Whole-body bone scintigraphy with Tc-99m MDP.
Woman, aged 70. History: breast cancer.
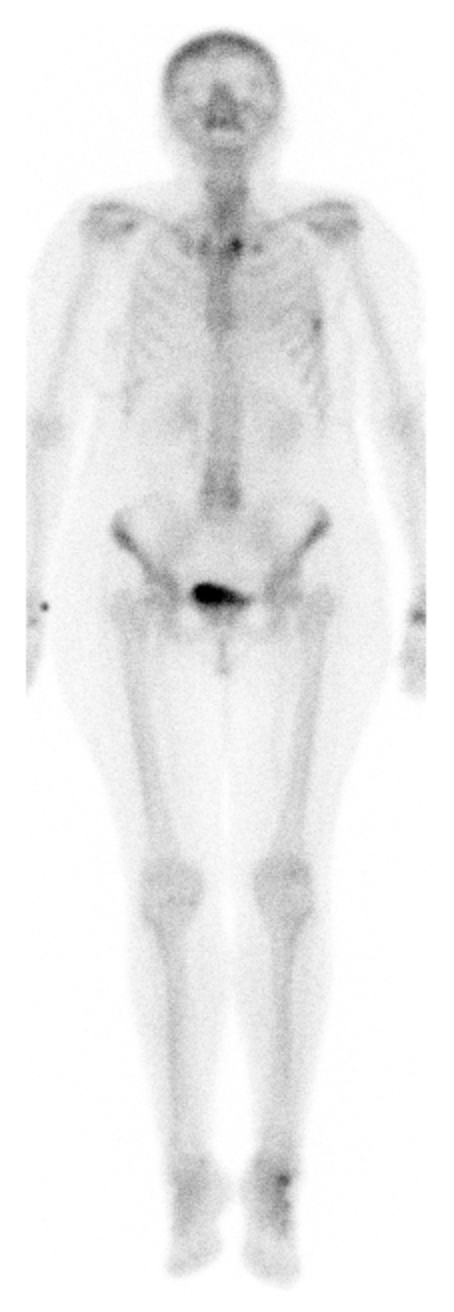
Anterior.
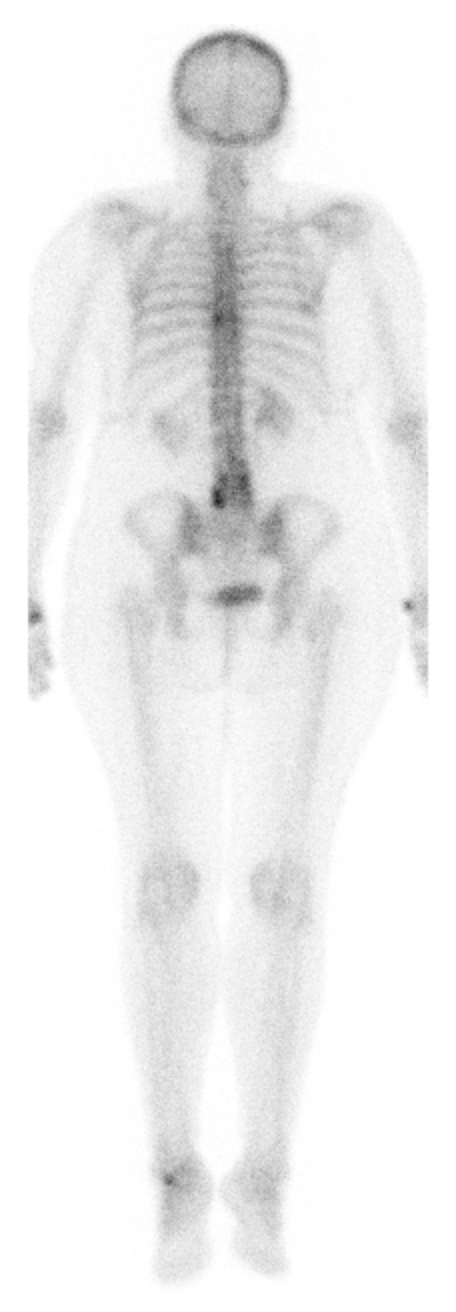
Posterior.
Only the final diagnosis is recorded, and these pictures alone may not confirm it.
{"views": ["anterior", "posterior"], "diagnosis": "no bone metastases"}